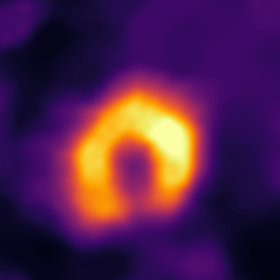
Cardiac SPECT, 99mTc-sestamibi.
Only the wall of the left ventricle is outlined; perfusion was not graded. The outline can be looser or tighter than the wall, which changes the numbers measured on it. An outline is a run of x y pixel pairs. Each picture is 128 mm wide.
On short-axis slices the anterior wall is at the top and the septum on the left; the apex points right on the vertical and up on the horizontal long axis.
Short axis, apical third.
Wall outline 133 72 155 72 182 81 205 101 199 190 190 197 187 208 171 220 66 220 56 207 52 185 51 161 61 146 61 137 77 107.
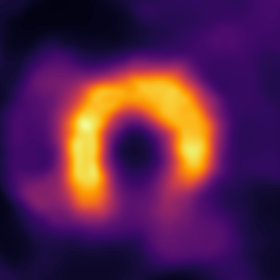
Mid-ventricular short-axis slice.
Wall outline 125 59 178 59 203 81 221 106 222 160 216 178 198 194 187 216 152 213 153 187 162 177 166 151 156 132 138 119 130 121 111 142 111 169 122 193 120 215 71 216 57 205 48 186 47 178 55 166 50 133 54 96 79 77 99 75.
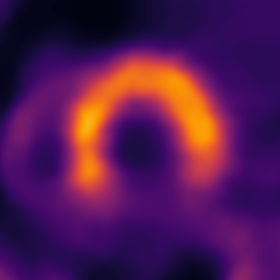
Short axis, basal third.
Wall outline 119 55 173 55 182 63 194 65 233 118 229 131 235 139 234 155 221 182 208 193 180 191 180 165 172 154 172 137 156 116 133 107 118 117 108 132 114 145 110 157 123 183 122 201 107 212 72 209 62 190 70 79 99 70.
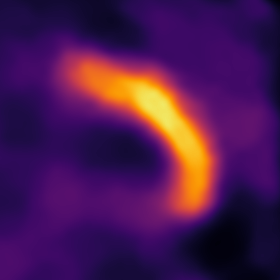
Vertical long axis.
Wall outline 66 53 152 61 197 96 214 114 225 137 218 202 213 208 188 221 149 216 149 198 166 176 166 152 134 120 113 117 101 107 68 101 55 81 56 65.
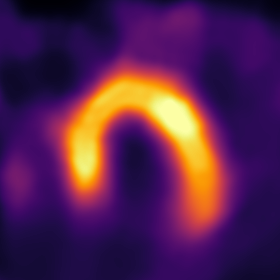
Horizontal long axis.
Wall outline 126 55 143 55 173 67 223 138 222 151 231 165 234 190 224 218 194 240 188 239 171 220 174 174 160 153 159 141 144 125 127 123 113 141 109 154 113 164 110 187 106 204 100 210 83 210 57 174 46 121 86 92 94 76.
Volume of the experts' 3D outline of the wall: 244 mL.